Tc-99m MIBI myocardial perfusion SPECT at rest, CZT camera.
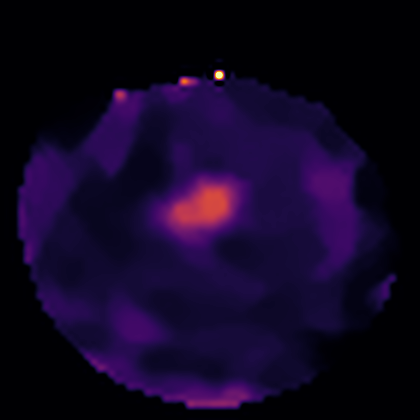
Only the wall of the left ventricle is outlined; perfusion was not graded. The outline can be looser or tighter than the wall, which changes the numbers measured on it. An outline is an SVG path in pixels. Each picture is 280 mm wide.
The front of the chest is at the top and the patient's left on the right.
Transaxial slice 1 of 6, from the top down, 12 mm apart.
Wall outline M201 186L227 188L233 195L231 209L212 227H183L170 220V210Z.
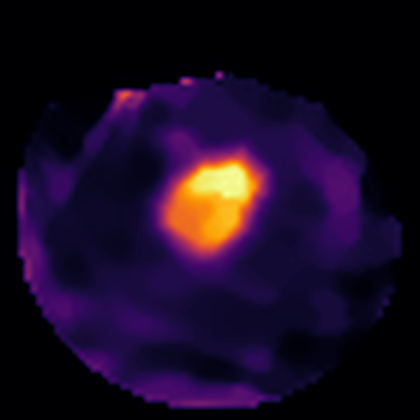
Slice 2.
Wall outline M201 156H248L263 171V194L245 230L212 257L189 251L162 224V195Z.
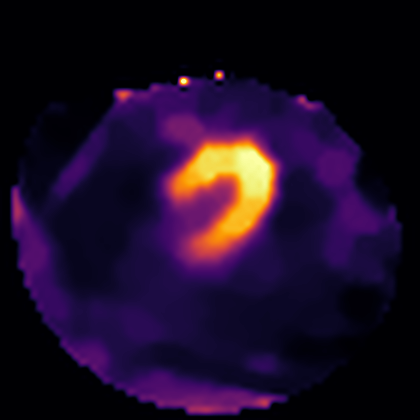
Slice 3.
Wall outline M201 138H254L275 159V200L263 213L255 233L224 257H190L186 253V243L220 209L221 200L201 197L194 203H177L162 188L164 180Z.
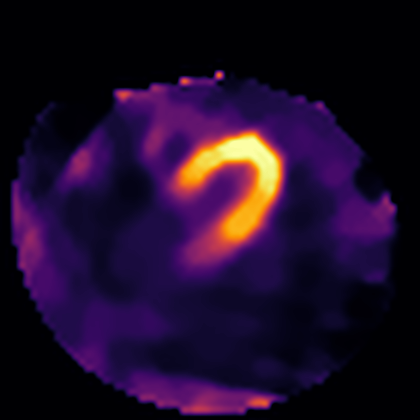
Slice 4.
Wall outline M225 132H260L279 150L281 194L269 207L261 227L245 243L218 257H202L198 243L212 222L240 194L239 170L225 167L203 189L188 197L166 191L162 184L173 177L198 140L218 138Z.
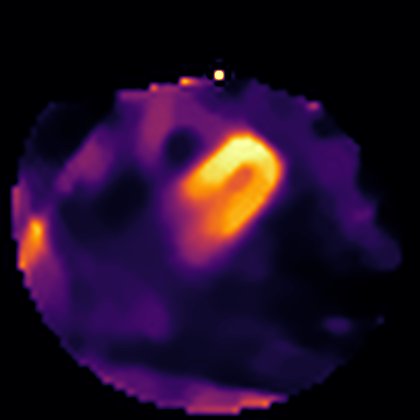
Slice 5.
Wall outline M237 126L257 134L279 156L281 182L239 237L206 257H195L180 236L186 213L174 200V189L182 174L222 134Z.
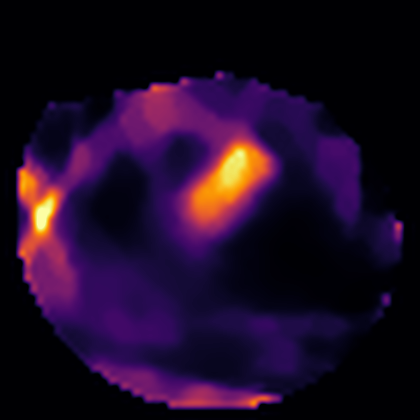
Slice 6.
Wall outline M238 132L267 156L269 176L218 227H195L182 220L180 201L186 189Z.
Volume of the experts' 3D outline of the wall: 220 mL.